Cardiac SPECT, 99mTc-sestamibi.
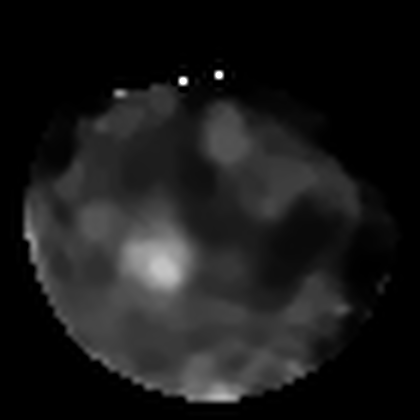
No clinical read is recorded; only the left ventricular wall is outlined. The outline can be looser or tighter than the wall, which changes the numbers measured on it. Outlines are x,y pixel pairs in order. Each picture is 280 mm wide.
The front of the chest is at the top and the patient's left on the right.
Transaxial slice 1 of 6, from the top down, 12 mm apart.
Wall outline [148,240,179,250,175,259,179,278,170,287,162,285,144,266,144,244].
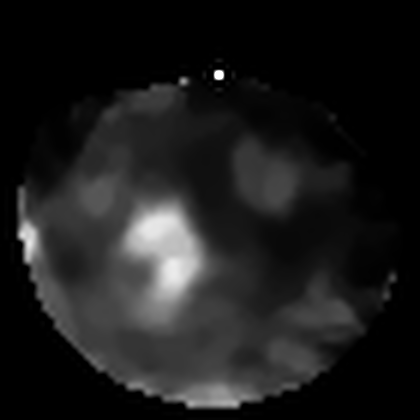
Slice 2.
Wall outline [147,210,181,210,185,214,191,242,197,249,197,272,181,299,163,297,156,284,156,267,143,253,133,249,128,238,134,222].
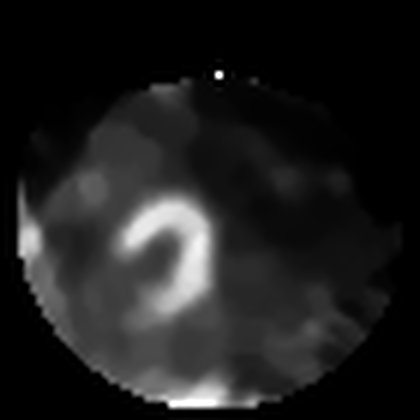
Slice 3.
Wall outline [159,198,176,198,183,204,197,206,209,219,209,236,213,241,209,249,209,284,176,311,163,309,162,285,180,254,178,240,170,233,159,233,134,251,126,247,126,231,134,216].
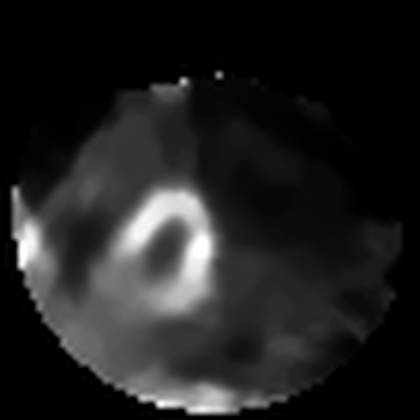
Slice 4.
Wall outline [159,192,191,194,203,207,203,218,215,237,215,254,203,279,203,295,188,300,181,311,169,309,168,285,180,272,180,249,192,236,191,230,171,221,149,243,130,255,126,253,126,225,139,206].
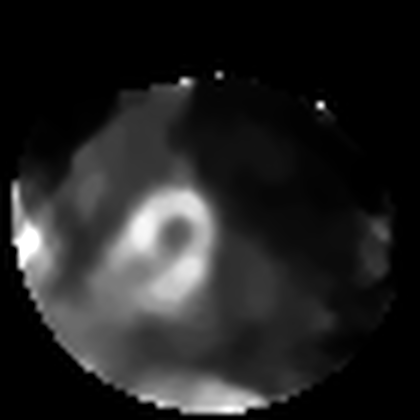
Slice 5.
Wall outline [159,192,194,192,215,219,215,236,203,255,203,284,182,299,152,298,150,279,172,263,180,248,196,239,198,231,191,223,178,217,170,221,161,231,161,253,157,257,130,257,126,253,126,225,139,206].
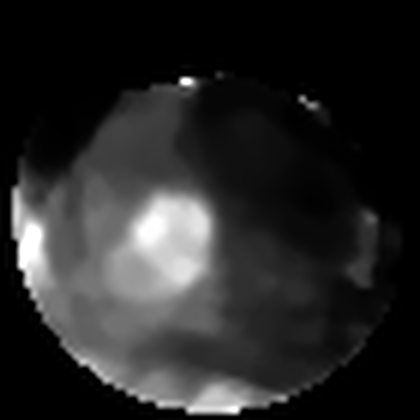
Slice 6.
Wall outline [154,198,194,198,215,219,215,236,203,249,203,272,182,293,158,292,154,276,126,253,132,219,147,209].
Volume of the experts' 3D outline of the wall: 155 mL.